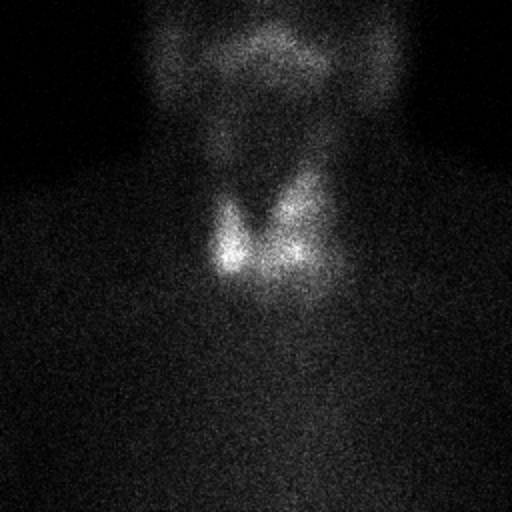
Anterior.
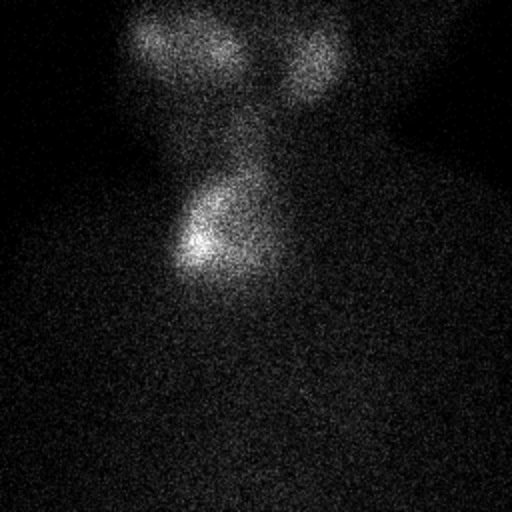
LAO.
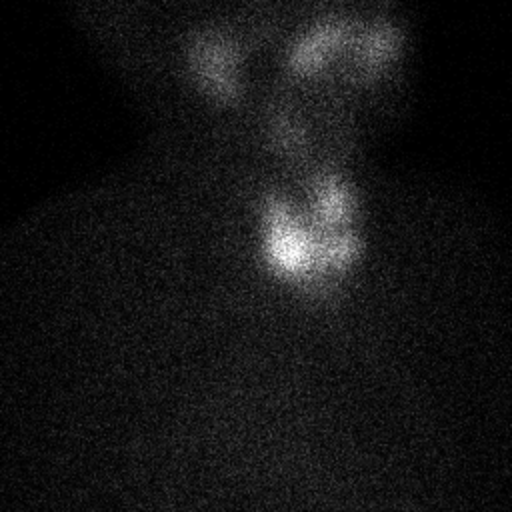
RAO.
Thyroid scintigraphy with Tc-99m pertechnetate.
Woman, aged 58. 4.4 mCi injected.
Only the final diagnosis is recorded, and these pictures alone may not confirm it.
Conclusion: multinodular goiter.